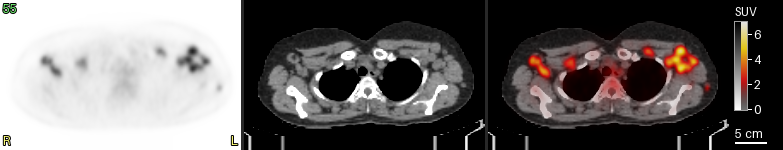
FDG PET/CT cross-sections from the top down: PET, CT and both together.
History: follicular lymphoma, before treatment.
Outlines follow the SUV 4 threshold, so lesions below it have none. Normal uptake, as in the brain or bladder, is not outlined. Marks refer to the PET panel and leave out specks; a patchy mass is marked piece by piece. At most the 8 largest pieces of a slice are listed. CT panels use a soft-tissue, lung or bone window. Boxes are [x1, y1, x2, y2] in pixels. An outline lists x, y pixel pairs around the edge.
{"slice": 55, "level": "lower neck and thoracic inlet", "tumour": [{"place": "in the axilla, on the right", "box": [53, 69, 58, 74], "suv_max": 4.5}, {"place": "in the axilla, on the left", "outline": [190, 48, 188, 55, 178, 63, 179, 63, 188, 63, 190, 65, 190, 70, 195, 72, 198, 65, 191, 62, 191, 57, 197, 50, 195, 48], "suv_max": 6.0}]}
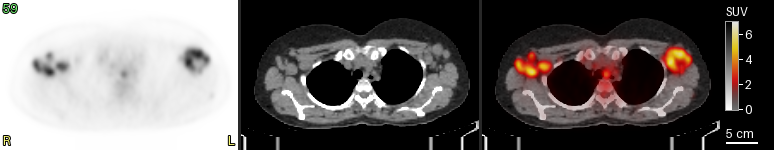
{"slice": 59, "level": "chest", "tumour": [{"place": "in the axilla, on the right", "box": [34, 61, 41, 70], "suv_max": 5.0}, {"place": "in the axilla, on the right", "box": [43, 67, 53, 75], "suv_max": 5.9}, {"place": "on the right", "box": [58, 65, 65, 70], "suv_max": 4.7}, {"place": "in the axilla, on the left", "outline": [192, 49, 187, 53, 185, 58, 185, 65, 190, 68, 193, 68, 192, 61, 195, 58, 201, 58, 207, 61, 202, 51], "suv_max": 6.0}]}
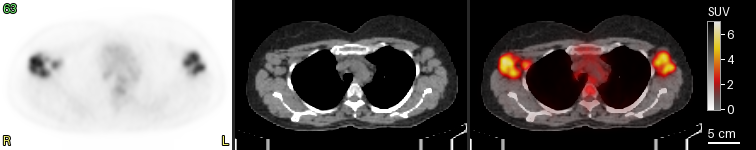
{"slice": 63, "level": "chest", "tumour": [{"place": "in the axilla, on the right", "box": [31, 56, 46, 77], "suv_max": 6.2}, {"place": "in the axilla, on the left", "outline": [194, 53, 189, 55, 184, 63, 186, 65, 192, 65, 195, 63, 196, 65, 193, 72, 196, 73, 205, 68, 198, 62, 198, 55], "suv_max": 5.5}]}
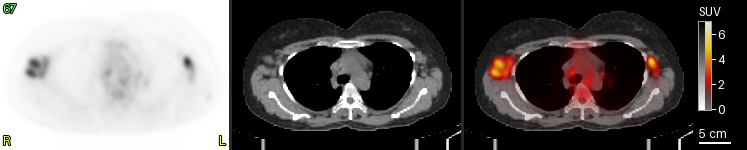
{"slice": 67, "level": "chest", "tumour": [{"place": "in the axilla, on the right", "box": [27, 70, 34, 75], "suv_max": 4.9}, {"place": "in the axilla, on the right", "box": [31, 60, 39, 68], "suv_max": 5.1}, {"place": "in the axilla, on the left", "box": [185, 58, 191, 67], "suv_max": 5.5}]}
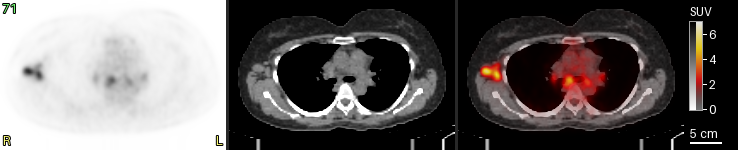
{"slice": 71, "level": "chest", "tumour": [{"place": "in the axilla, on the right", "box": [24, 68, 34, 75], "suv_max": 6.0}, {"place": "in the axilla, on the right", "box": [36, 72, 41, 79], "suv_max": 5.3}]}
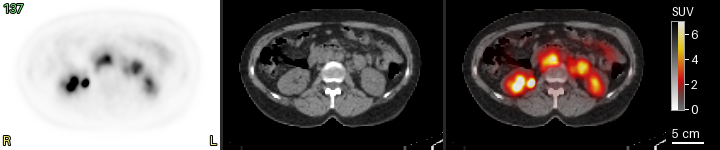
{"slice": 137, "level": "abdomen", "tumour": [{"place": "near the midline", "box": [97, 55, 111, 65], "suv_max": 7.2}, {"place": "on the left", "box": [131, 62, 142, 74], "suv_max": 5.9}]}
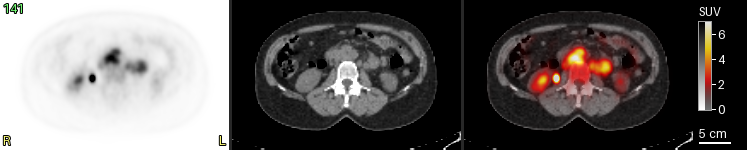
{"slice": 141, "level": "abdomen", "tumour": [{"place": "near the midline", "box": [104, 50, 120, 65], "suv_max": 7.6}, {"place": "on the left", "box": [135, 62, 145, 72], "suv_max": 5.4}]}
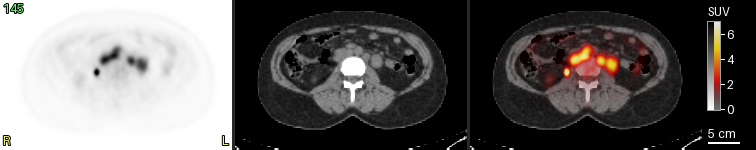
{"slice": 145, "level": "abdomen", "tumour": [{"place": "near the midline", "outline": [114, 48, 109, 55, 104, 55, 101, 58, 101, 63, 110, 62, 119, 57, 119, 48], "suv_max": 6.8}, {"place": "on the left", "box": [128, 57, 135, 65], "suv_max": 5.9}, {"place": "on the left", "box": [136, 60, 147, 70], "suv_max": 5.4}]}
On these slices: tumour from the thoracic inlet to the abdomen, partly in the axilla, on both sides, SUVmax 7.6.